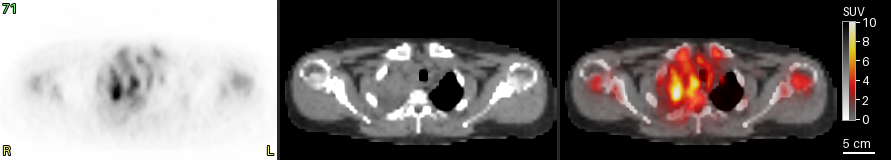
Axial 18F-FDG PET/CT slices; each shows PET in inverted grey, CT and fused PET/CT.
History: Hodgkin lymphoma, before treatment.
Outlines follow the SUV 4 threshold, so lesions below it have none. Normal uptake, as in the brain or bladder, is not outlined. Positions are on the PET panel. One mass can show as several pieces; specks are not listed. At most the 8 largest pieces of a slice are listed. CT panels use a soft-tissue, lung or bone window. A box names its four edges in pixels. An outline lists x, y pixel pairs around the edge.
Slice 71, lower neck and thoracic inlet:
- On the right, outline [111, 67, 110, 85, 107, 87, 110, 99, 119, 103, 137, 96, 140, 81, 137, 74, 130, 74, 130, 85, 125, 90, 123, 77, 119, 77, 111, 66], SUVmax 11.2
- On the right, outline [121, 50, 120, 62, 125, 73, 126, 74, 130, 65, 127, 54], SUVmax 4.9
- Near the midline, box left=137, top=57, right=143, bottom=63, SUVmax 5.0
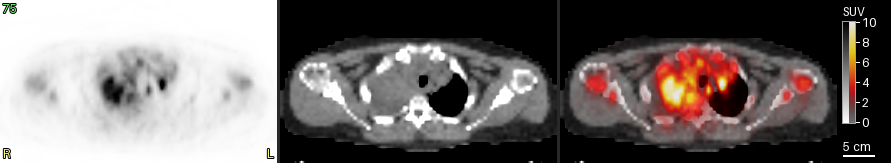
Slice 75, lower neck and thoracic inlet:
- On the right, outline [137, 57, 132, 66, 124, 60, 123, 65, 127, 68, 120, 74, 123, 78, 121, 80, 105, 67, 97, 75, 103, 78, 100, 95, 111, 110, 130, 106, 140, 96, 137, 91, 137, 72, 144, 62], SUVmax 10.6
- On the left, box left=147, top=67, right=150, bottom=73, SUVmax 4.3
- On the left, outline [165, 70, 154, 74, 161, 93, 167, 89, 167, 78, 174, 78, 175, 78], SUVmax 13.4
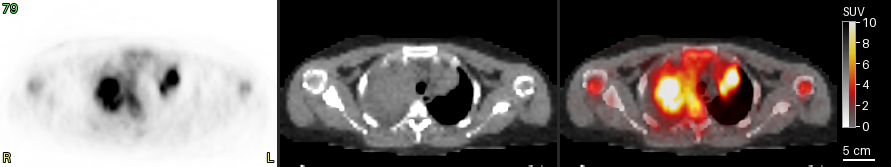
Slice 79, chest:
- In the mediastinum, on the right, outline [128, 53, 128, 57, 137, 61, 136, 67, 128, 60, 125, 70, 108, 73, 101, 70, 97, 85, 93, 88, 93, 99, 105, 114, 119, 114, 125, 107, 129, 110, 140, 98, 137, 95, 137, 68, 140, 61, 135, 53], SUVmax 14.3
- In bone, near the midline, box left=140, top=53, right=150, bottom=57, SUVmax 4.4
- On the left, outline [175, 63, 164, 71, 162, 80, 157, 81, 161, 98, 176, 90, 180, 83], SUVmax 14.7
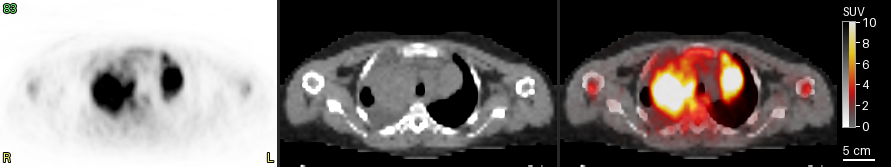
Slice 83, chest:
- In the mediastinum, on the right, outline [121, 57, 118, 69, 108, 63, 90, 81, 93, 102, 114, 120, 132, 114, 137, 106, 137, 71, 131, 65, 138, 58], SUVmax 15.2
- In bone, on the left, box left=144, top=50, right=150, bottom=57, SUVmax 4.4
- On the left, outline [162, 53, 160, 96, 168, 105, 184, 89, 184, 75, 180, 71, 180, 64, 170, 58, 169, 53], SUVmax 15.6
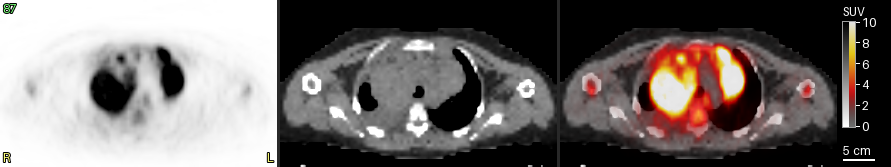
Slice 87, chest:
- In the mediastinum, on the right, outline [109, 53, 97, 64, 90, 78, 90, 99, 97, 110, 116, 120, 133, 103, 133, 96, 137, 92, 137, 68, 127, 62, 125, 53, 118, 53, 113, 58, 112, 65], SUVmax 14.8
- Near the midline, box left=133, top=47, right=140, bottom=63, SUVmax 6.0
- In the mediastinum, on the left, box left=144, top=97, right=150, bottom=107, SUVmax 4.9
- On the left, outline [154, 47, 150, 51, 150, 59, 160, 72, 160, 89, 168, 104, 184, 92, 184, 68, 166, 47], SUVmax 16.0
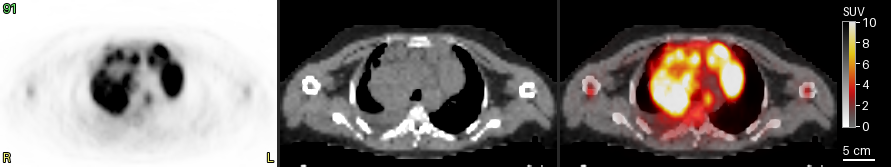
Slice 91, chest:
- In the mediastinum, on both sides of the midline, outline [152, 43, 148, 47, 107, 47, 100, 65, 90, 78, 90, 96, 105, 114, 122, 117, 130, 109, 130, 99, 140, 89, 137, 75, 145, 61, 160, 79, 164, 96, 168, 100, 176, 100, 180, 96, 184, 89, 184, 68, 162, 43], SUVmax 14.9
- In the mediastinum, on the left, box left=144, top=90, right=154, bottom=107, SUVmax 7.2
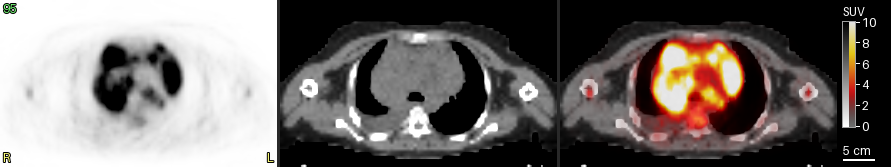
Slice 95, chest: tumour in the mediastinum, on both sides of the midline, outline [108, 43, 100, 54, 97, 75, 93, 78, 93, 99, 111, 117, 119, 117, 130, 109, 130, 96, 136, 90, 140, 95, 141, 107, 164, 109, 167, 101, 150, 84, 146, 87, 137, 78, 137, 72, 142, 67, 152, 67, 157, 72, 160, 86, 168, 97, 176, 97, 180, 93, 184, 85, 184, 72, 180, 68, 180, 61, 162, 43, 155, 43, 148, 50, 145, 47, 135, 50, 132, 47, 128, 50, 122, 43], SUVmax 16.0.
These slices show tumour from the thoracic inlet to the chest, mostly in the mediastinum, on both sides; the highest SUV on them is 16.0.